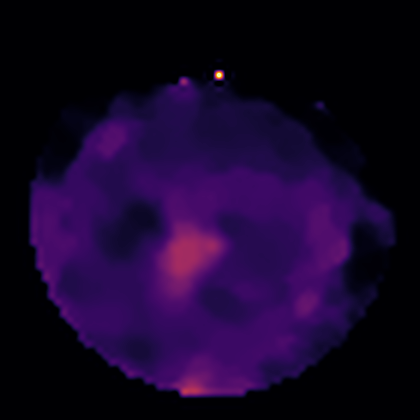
Myocardial perfusion SPECT with Tc-99m sestamibi at rest.
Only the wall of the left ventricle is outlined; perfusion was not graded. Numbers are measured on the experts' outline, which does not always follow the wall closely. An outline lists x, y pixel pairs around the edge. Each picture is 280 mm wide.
The front of the chest is at the top and the patient's left on the right.
Transaxial slice 1 of 7, from the top down, 12 mm apart.
Wall outline [183, 240, 197, 244, 197, 260, 188, 269, 174, 265, 174, 249].
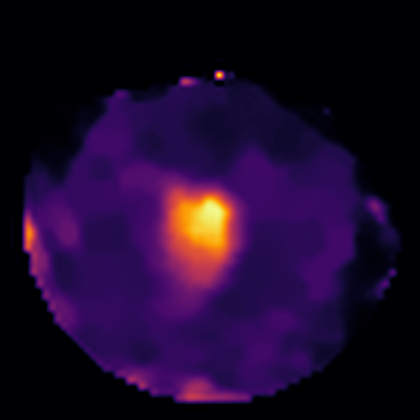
Slice 2.
Wall outline [177, 186, 189, 192, 224, 192, 233, 201, 233, 248, 225, 263, 206, 281, 195, 281, 176, 263, 162, 230, 168, 218, 168, 195].
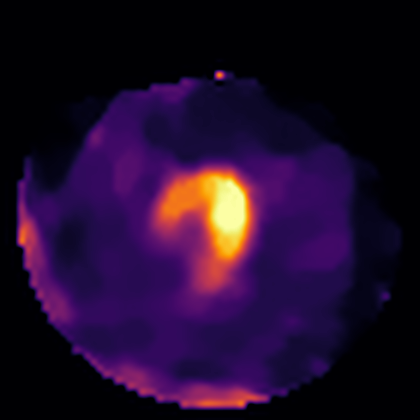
Slice 3.
Wall outline [201, 168, 233, 170, 251, 189, 251, 200, 257, 207, 251, 242, 218, 287, 202, 287, 198, 283, 198, 255, 204, 248, 202, 228, 194, 221, 183, 221, 165, 233, 156, 224, 156, 201, 164, 186, 177, 174, 194, 174].
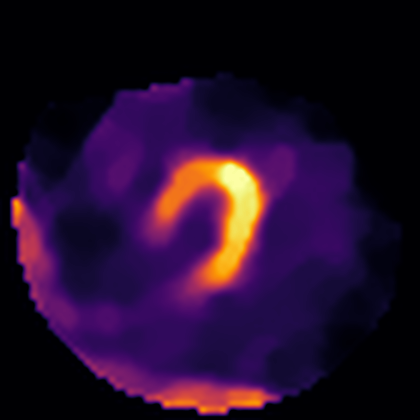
Slice 4.
Wall outline [189, 156, 236, 156, 255, 168, 269, 195, 257, 225, 257, 242, 243, 269, 224, 287, 196, 287, 192, 283, 192, 273, 214, 251, 222, 236, 222, 201, 215, 193, 198, 193, 175, 216, 171, 226, 160, 227, 156, 223, 156, 201, 170, 174].
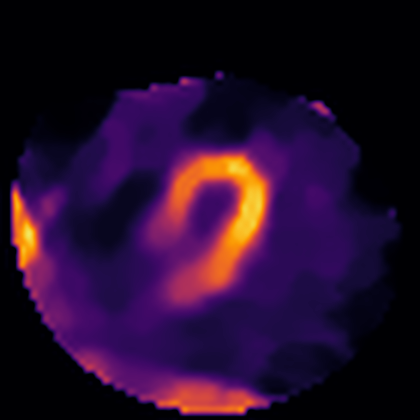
Slice 5.
Wall outline [225, 150, 242, 150, 255, 162, 269, 183, 269, 212, 257, 242, 241, 258, 227, 285, 194, 299, 178, 299, 174, 295, 174, 279, 214, 245, 222, 225, 234, 212, 234, 189, 224, 179, 200, 186, 185, 218, 176, 227, 163, 225, 162, 207, 180, 164, 195, 156, 218, 156].
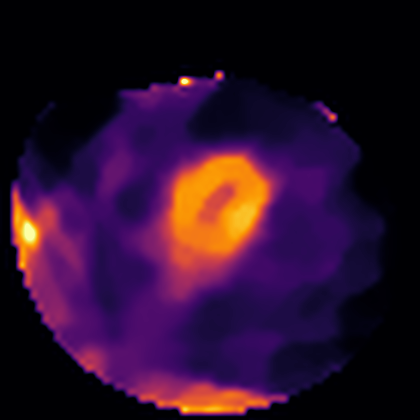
Slice 6.
Wall outline [225, 150, 242, 150, 273, 180, 275, 188, 269, 195, 269, 206, 257, 225, 257, 236, 233, 261, 212, 275, 201, 275, 188, 287, 178, 287, 162, 248, 162, 213, 168, 206, 168, 189, 180, 170].
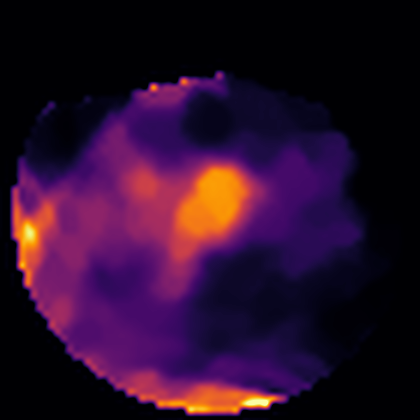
Slice 7.
Wall outline [207, 162, 230, 162, 255, 186, 257, 194, 243, 221, 227, 237, 189, 251, 168, 230, 168, 213, 178, 202, 176, 193, 182, 180].
Outlined in 3D, the left ventricular wall measures 250 mL.